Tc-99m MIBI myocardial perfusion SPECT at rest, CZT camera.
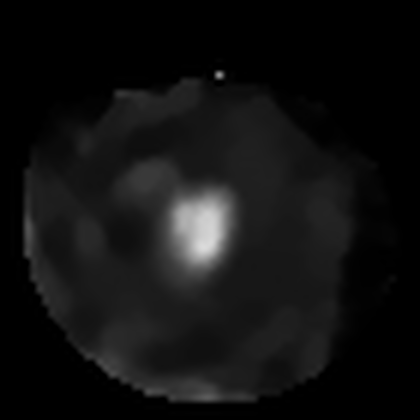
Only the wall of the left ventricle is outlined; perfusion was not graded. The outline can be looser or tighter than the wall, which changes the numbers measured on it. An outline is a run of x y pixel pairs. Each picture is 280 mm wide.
The front of the chest is at the top and the patient's left on the right.
Transaxial slice 1 of 6, from the top down, 12 mm apart.
Wall outline 189 198 218 198 227 207 227 236 206 263 186 261 174 236 174 208.
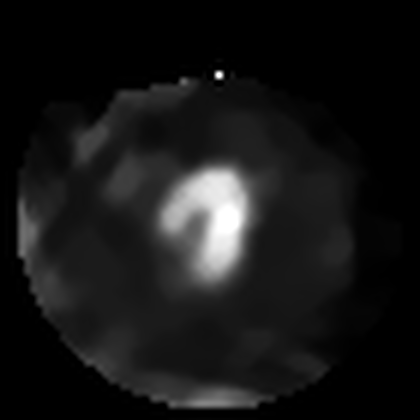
Slice 2.
Wall outline 207 168 233 170 245 183 245 194 251 201 251 218 239 243 239 260 218 281 207 281 192 266 192 249 198 242 196 217 187 222 181 233 166 233 162 229 162 207 176 186.
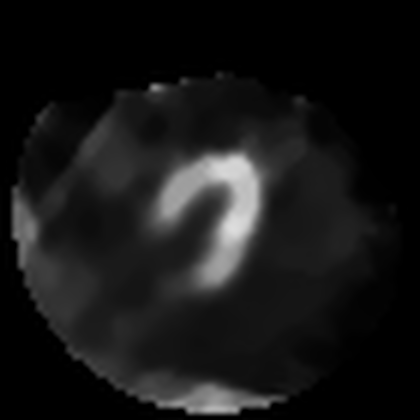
Slice 3.
Wall outline 237 150 249 156 263 177 263 188 257 195 257 218 237 263 218 281 207 281 200 271 216 248 216 225 228 206 228 190 223 185 207 185 173 219 166 221 162 217 162 189 183 168 207 156 230 156.
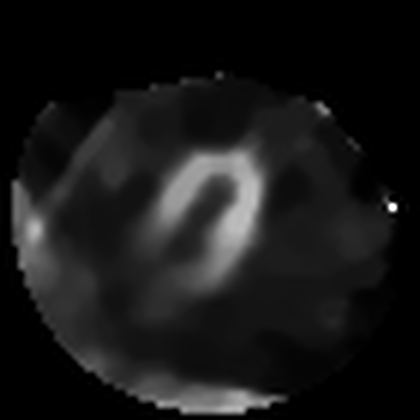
Slice 4.
Wall outline 231 150 242 150 249 156 263 177 263 194 257 201 251 236 237 257 214 275 210 261 216 254 216 225 234 200 234 183 224 173 213 173 170 221 162 217 162 195 170 180 195 156 224 156.
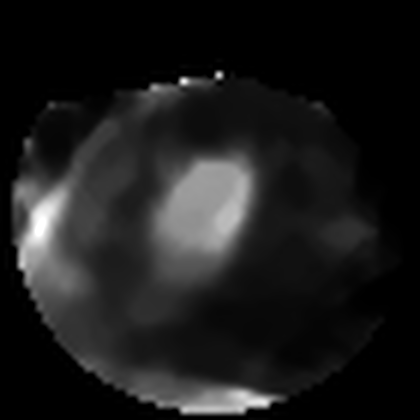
Slice 5.
Wall outline 195 162 236 162 251 177 251 200 245 207 245 218 223 251 177 251 156 230 156 219 174 183.
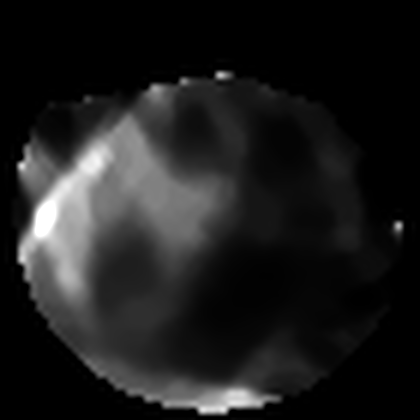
Slice 6.
Wall outline 184 186 203 196 201 203 185 214 191 225 187 233 174 224.
Outlined in 3D, the left ventricular wall measures 157 mL.